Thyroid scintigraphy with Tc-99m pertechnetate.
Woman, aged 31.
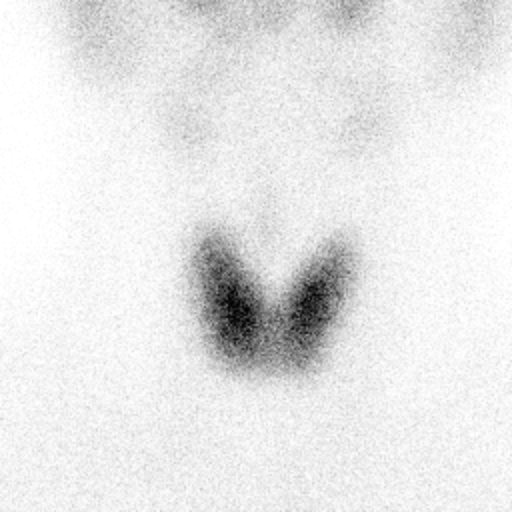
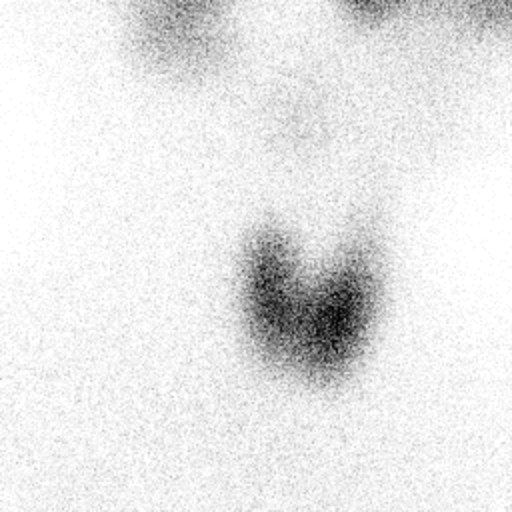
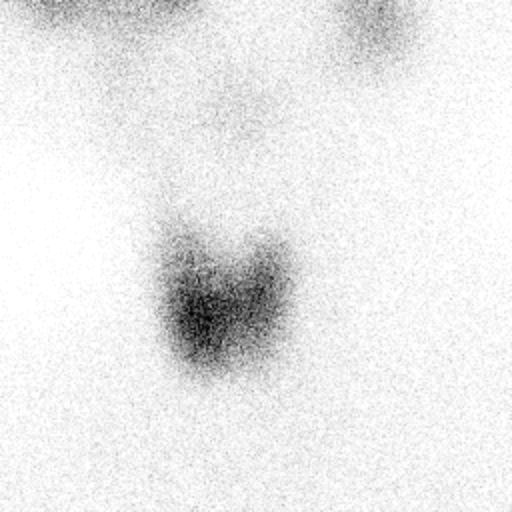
Anterior, right anterior oblique and left anterior oblique views.
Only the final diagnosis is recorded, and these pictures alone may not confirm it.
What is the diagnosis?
Diffuse goiter.